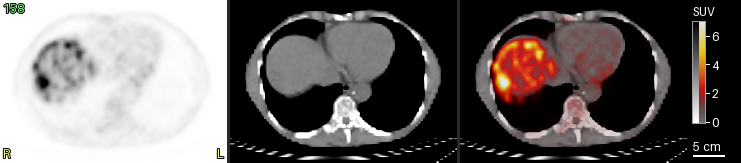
Axial 18F-FDG PET/CT slices; each shows PET in inverted grey, CT and fused PET/CT.
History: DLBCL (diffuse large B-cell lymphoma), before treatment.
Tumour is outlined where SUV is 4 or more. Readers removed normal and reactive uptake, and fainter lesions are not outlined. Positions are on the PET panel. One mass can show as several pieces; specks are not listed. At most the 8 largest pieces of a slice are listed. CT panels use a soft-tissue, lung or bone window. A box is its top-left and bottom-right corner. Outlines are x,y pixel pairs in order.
Slice 158, abdomen: tumour on the right, outline [33,64,33,68,38,72,36,84,42,92,45,92,46,88,51,83,45,74,38,70,38,64], SUVmax 8.9; on the right, box (46, 41), (56, 51), SUVmax 5.0; on the right, outline [73,41,65,43,63,48,73,46,76,48,79,60,80,60,82,52], SUVmax 6.9.
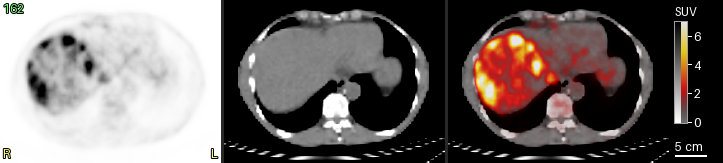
Slice 162, abdomen: tumour on the right, outline [29,60,28,84,30,90,36,96,36,102,48,104,48,94,52,91,35,71,31,70,33,62], SUVmax 9.6; in the liver, box (38, 38), (51, 48), SUVmax 8.5; in the liver, outline [61,36,61,45,64,48,72,46,74,48,69,56,75,61,78,53,86,51,86,46,83,43,77,43,73,36], SUVmax 9.3; on the right, box (84, 56), (94, 74), SUVmax 9.6.
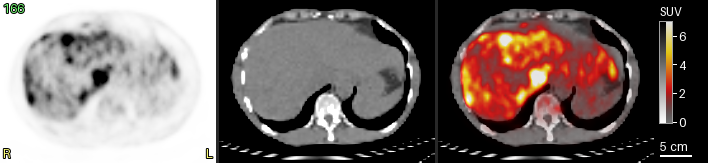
Slice 166, abdomen: tumour in the liver, outline [26,65,25,93,28,96,28,104,35,104,36,95,30,89,33,77,27,65], SUVmax 7.8; in the liver, box (36, 84), (41, 87), SUVmax 4.1; on the right, box (41, 36), (51, 41), SUVmax 6.4; in the liver, box (46, 92), (51, 102), SUVmax 5.3; on the right, outline [102,31,98,35,95,33,93,38,64,33,58,40,61,42,61,48,66,50,66,63,74,63,74,57,69,52,73,43,76,45,77,51,81,51,83,43,91,46,93,43,109,38,107,31], SUVmax 9.3; on the right, outline [107,64,102,69,92,71,94,88,90,92,85,89,79,95,79,102,84,104,92,92,96,92,109,81,109,73,112,67], SUVmax 12.0; near the midline, box (107, 44), (109, 51), SUVmax 4.5; on the left, box (173, 64), (178, 76), SUVmax 5.8.
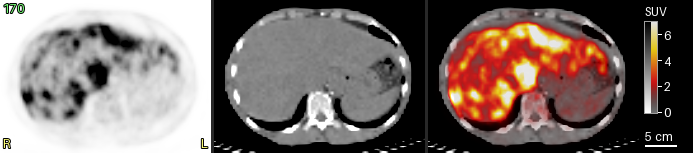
Slice 170, abdomen: tumour on the right, box (21, 87), (36, 107), SUVmax 8.8; in the liver, box (41, 89), (53, 102), SUVmax 8.4; in the liver, box (56, 31), (74, 38), SUVmax 6.8; on the right, outline [69,79,69,87,64,94,67,94,81,109,86,99,86,92,79,82], SUVmax 8.2; in the liver, box (64, 110), (76, 117), SUVmax 7.3; on both sides of the midline, outline [97,23,82,28,80,36,71,39,74,51,78,51,81,46,82,36,96,38,100,36,105,46,120,48,123,54,131,51,142,51,140,45,142,41,137,41,132,36,121,36,108,25], SUVmax 10.1; near the midline, outline [94,59,92,64,84,62,86,70,84,74,89,78,94,89,101,89,107,86,109,67,99,59], SUVmax 10.8; on the left, box (158, 46), (168, 56), SUVmax 6.6.
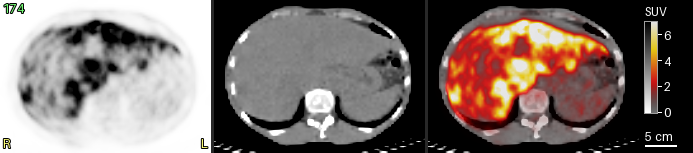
Slice 174, abdomen: tumour on the right, box (20, 84), (33, 105), SUVmax 8.0; in the liver, box (23, 61), (33, 74), SUVmax 4.6; on the right, box (43, 31), (51, 36), SUVmax 4.4; in the liver, box (51, 95), (56, 104), SUVmax 4.5; on both sides of the midline, outline [90,20,76,28,71,25,62,28,56,35,65,36,69,46,83,46,88,36,96,36,98,33,102,38,105,56,114,51,116,46,122,48,124,46,128,51,134,48,138,51,145,48,151,54,155,43,161,51,168,45,167,41,162,41,155,36,144,36,142,33,129,31,123,25], SUVmax 10.5; on both sides of the midline, outline [82,59,79,62,81,78,78,82,76,79,67,79,64,84,64,97,74,99,74,105,66,110,69,114,66,117,76,117,79,114,79,108,86,97,86,92,81,90,83,84,87,84,90,92,96,92,107,83,107,75,110,71,112,74,122,73,112,59,100,61], SUVmax 10.0; on the left, box (137, 59), (147, 71), SUVmax 6.2; on the left, box (173, 46), (178, 51), SUVmax 5.6.
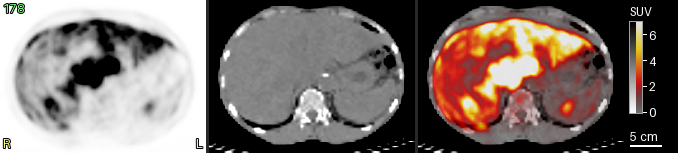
Slice 178, abdomen: tumour on the right, box (18, 56), (23, 69), SUVmax 5.3; on the right, outline [43,31,33,36,25,48,30,48,44,33,49,33,49,32], SUVmax 7.0; in the liver, box (43, 97), (61, 120), SUVmax 8.9; in the liver, box (54, 46), (66, 56), SUVmax 5.8; on both sides of the midline, outline [88,20,85,23,67,23,56,29,57,36,68,41,73,36,83,36,92,28,94,30,92,36,102,50,102,54,97,59,87,56,81,60,80,64,72,64,69,69,71,75,69,80,59,87,67,97,78,102,79,95,76,89,78,87,99,89,105,77,111,77,122,71,120,60,114,54,116,43,129,46,131,41,132,42,132,58,135,60,135,66,136,67,139,59,157,54,167,43,169,46,173,45,174,45,160,36,147,31,137,31,128,25,118,25,111,20], SUVmax 20.0; on the right, box (61, 123), (66, 128), SUVmax 4.9.
These slices show tumour at the level of the abdomen, partly in the liver, on both sides; the highest SUV on them is 20.0.